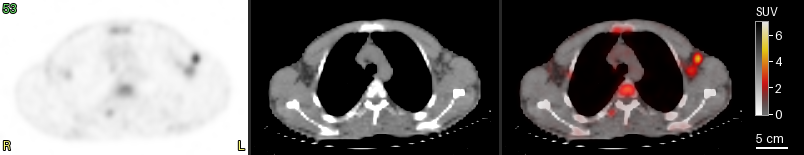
Axial 18F-FDG PET/CT slices; each shows PET in inverted grey, CT and fused PET/CT.
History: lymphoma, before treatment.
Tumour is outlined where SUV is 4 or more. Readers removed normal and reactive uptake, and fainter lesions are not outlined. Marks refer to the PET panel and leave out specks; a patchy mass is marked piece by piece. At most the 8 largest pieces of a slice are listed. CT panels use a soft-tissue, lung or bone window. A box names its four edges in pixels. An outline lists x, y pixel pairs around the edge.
Slice 53, chest: tumour in the axilla, on the left, box left=193, top=55, right=198, bottom=60, SUVmax 4.7.
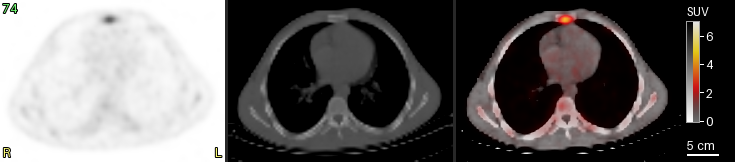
Slice 74, chest: tumour in bone, near the midline, box left=107, top=17, right=113, bottom=22, SUVmax 4.4.
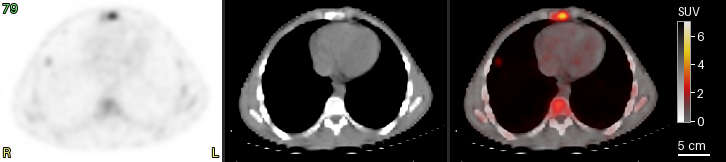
Slice 79, chest: tumour near the midline, box left=110, top=12, right=115, bottom=17, SUVmax 5.1.
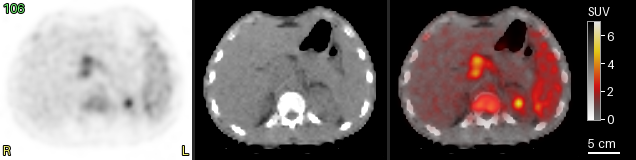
Slice 106, abdomen: tumour on the right, box left=85, top=57, right=90, bottom=65, SUVmax 4.5.
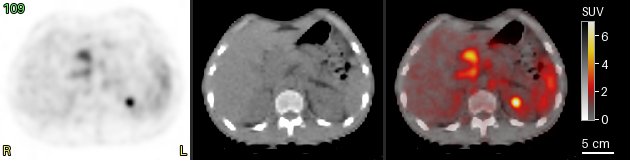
Slice 109, abdomen: tumour on the right, box left=80, top=52, right=90, bottom=60, SUVmax 5.0.
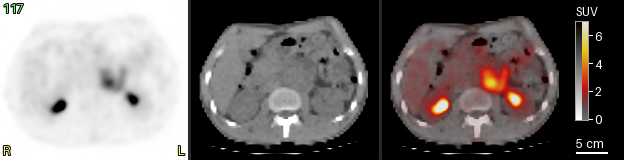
Slice 117, abdomen: tumour on the left, box left=103, top=77, right=115, bottom=88, SUVmax 5.6.
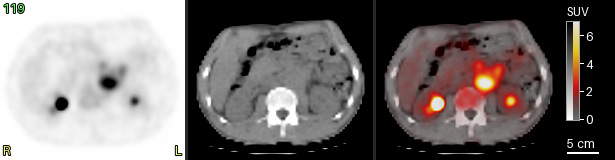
Slice 119, abdomen: tumour on the left, box left=100, top=75, right=118, bottom=90, SUVmax 8.9.
These slices show tumour from the chest to the abdomen, on both sides; the highest SUV on them is 8.9.
Histology: Hodgkin lymphoma.